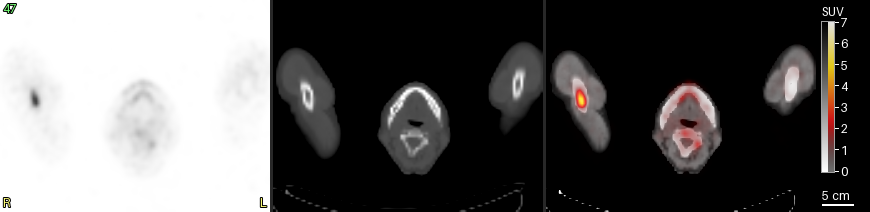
PET/CT with FDG, axial slices, top to bottom.
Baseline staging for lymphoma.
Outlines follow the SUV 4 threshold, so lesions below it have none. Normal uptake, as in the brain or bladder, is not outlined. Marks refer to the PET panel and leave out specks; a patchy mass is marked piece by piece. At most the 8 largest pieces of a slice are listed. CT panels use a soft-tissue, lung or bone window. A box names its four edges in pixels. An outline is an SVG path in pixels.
Slice 47, neck: tumour in bone, on the right, box left=32, top=95, right=38, bottom=105, SUVmax 5.4.
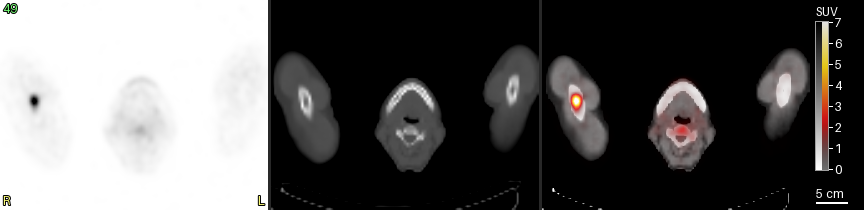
Slice 49, neck: tumour in bone, on the right, box left=30, top=95, right=38, bottom=107, SUVmax 8.9.
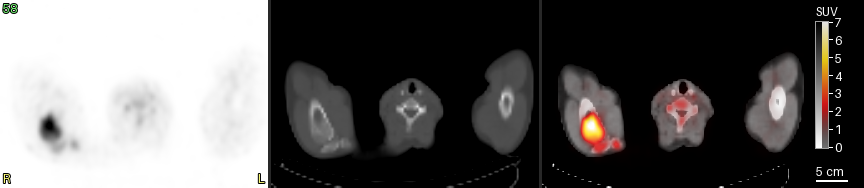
Slice 58, neck: tumour in bone, on the right, box left=43, top=116, right=60, bottom=138, SUVmax 7.8.
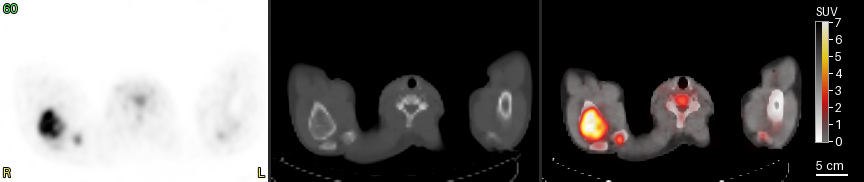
Slice 60, neck: tumour in bone, on the right, outline M48 110L43 112V118L40 120V134L57 137L60 134L58 126L60 120L52 110Z, SUVmax 8.1.
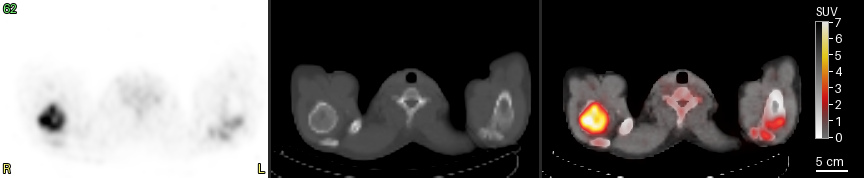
Slice 62, lower neck and thoracic inlet: tumour in bone, on the right, outline M51 105L40 116V125L48 130H60L63 127V114L59 113L58 109Z, SUVmax 7.8.
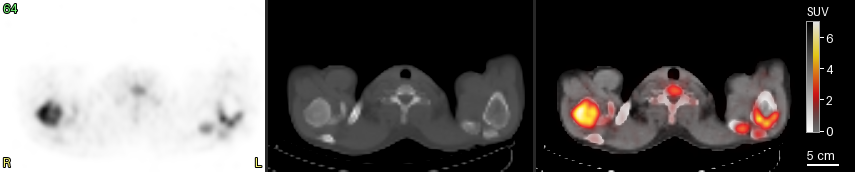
Slice 64, lower neck and thoracic inlet:
- In bone, on the right, box left=37, top=102, right=60, bottom=125, SUVmax 6.8
- In bone, on the left, box left=220, top=115, right=232, bottom=125, SUVmax 5.2
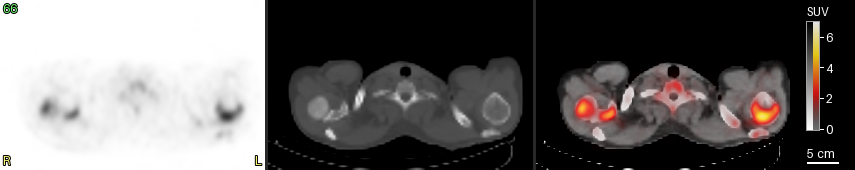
Slice 66, lower neck and thoracic inlet:
- In bone, on the right, box left=43, top=105, right=48, bottom=110, SUVmax 4.6
- In bone, on the left, box left=220, top=112, right=235, bottom=120, SUVmax 5.7
On these slices: tumour from the neck to the thoracic inlet, in bone, on both sides, SUVmax 8.9.
Tissue diagnosis: DLBCL (diffuse large B-cell lymphoma).